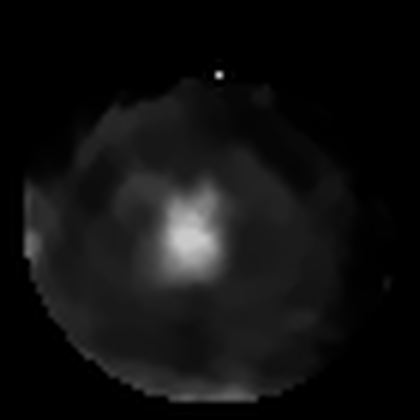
Cardiac SPECT, 99mTc-sestamibi at rest.
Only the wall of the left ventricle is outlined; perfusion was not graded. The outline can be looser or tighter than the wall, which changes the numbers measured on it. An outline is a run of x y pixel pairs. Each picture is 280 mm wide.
The front of the chest is at the top and the patient's left on the right.
Transaxial slice 1 of 6, from the top down, 12 mm apart.
Wall outline 201 186 212 186 221 195 221 260 206 281 171 281 156 266 156 231 162 224 162 201 171 192 194 192.
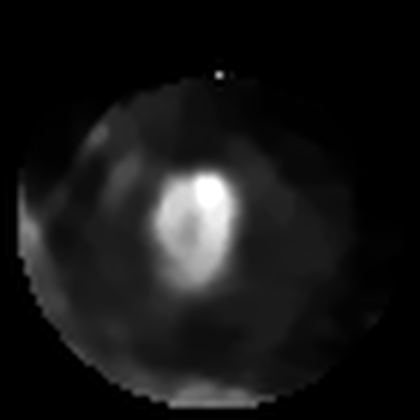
Slice 2.
Wall outline 177 168 218 168 237 186 243 205 227 272 200 293 177 293 158 275 156 249 150 242 150 207 156 200 156 189.
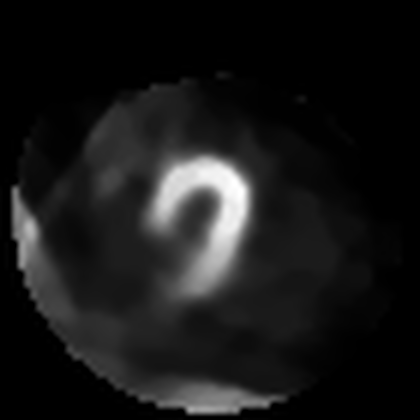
Slice 3.
Wall outline 201 150 224 156 249 174 251 224 245 231 245 242 233 272 215 291 200 299 172 299 168 285 180 272 186 249 204 230 210 218 210 202 205 197 192 199 177 227 166 237 146 227 144 213 156 188 157 170 165 167 172 156 194 156.
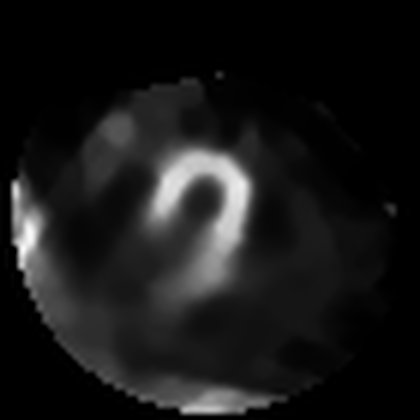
Slice 4.
Wall outline 183 144 206 144 213 150 224 150 237 157 251 177 251 212 245 219 245 242 233 255 233 266 219 287 194 299 170 298 168 285 186 266 192 243 216 212 222 195 209 181 201 179 185 195 179 218 167 231 153 233 144 224 144 207 150 200 156 171 164 156.
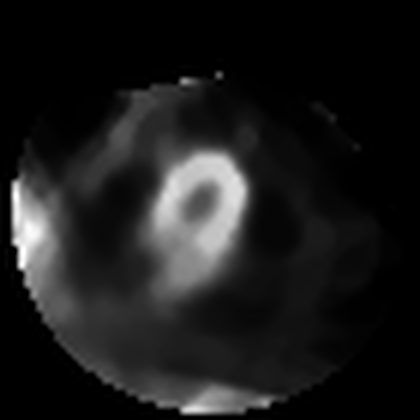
Slice 5.
Wall outline 177 150 227 152 245 171 251 183 251 200 239 225 239 242 225 269 212 281 176 299 159 299 150 285 160 265 144 242 144 219 162 182 162 165.
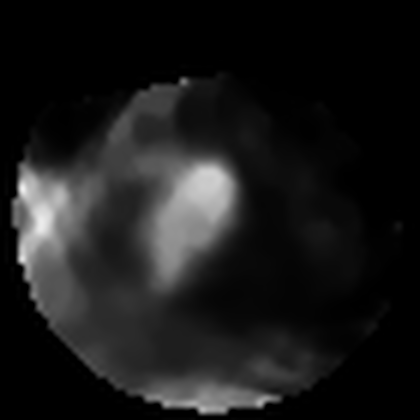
Slice 6.
Wall outline 189 156 221 158 239 183 239 200 219 239 198 253 173 285 154 287 150 283 150 255 144 248 144 231 162 206 162 183.
Outlined in 3D, the left ventricular wall measures 286 mL.